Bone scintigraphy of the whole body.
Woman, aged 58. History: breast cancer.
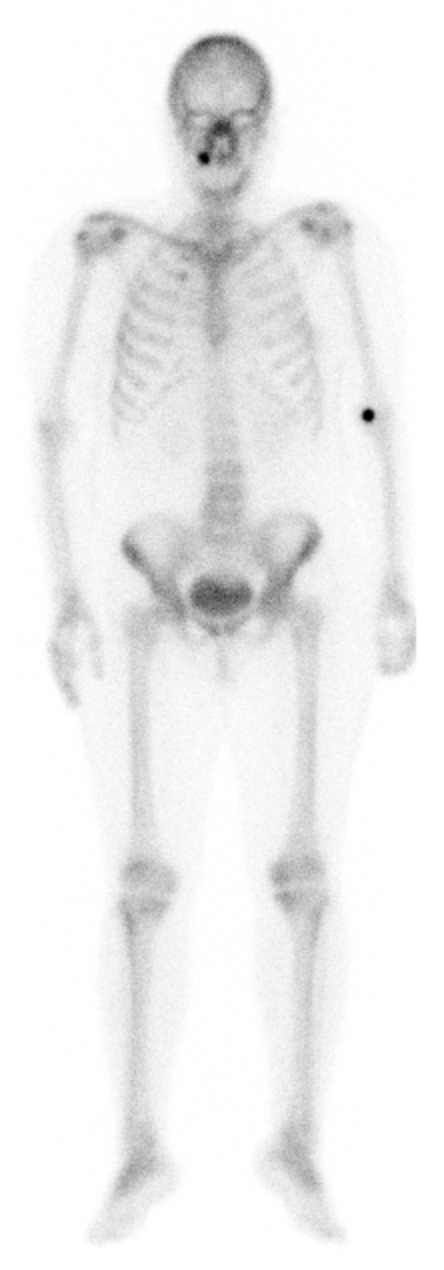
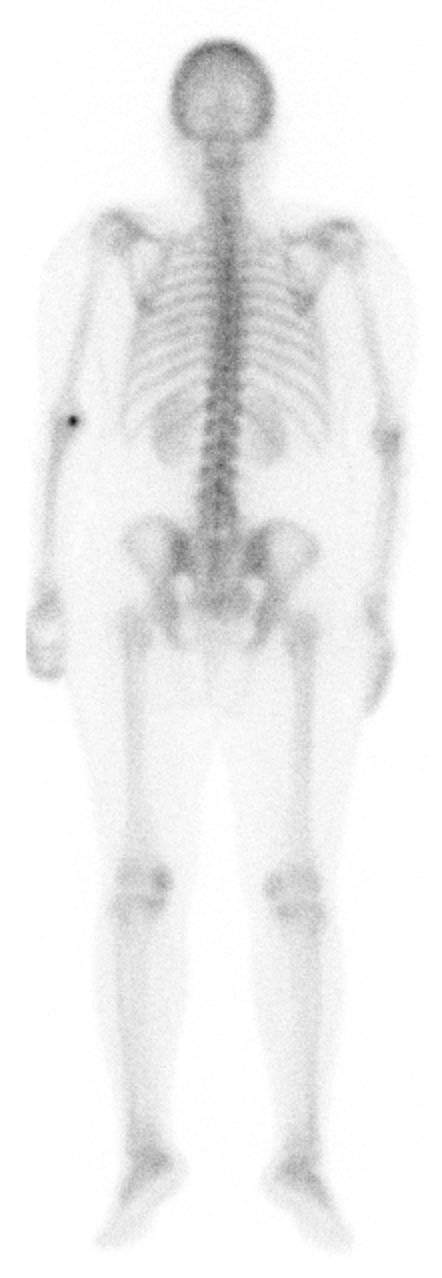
Anterior and posterior views.
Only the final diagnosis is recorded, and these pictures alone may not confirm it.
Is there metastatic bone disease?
No bone metastases.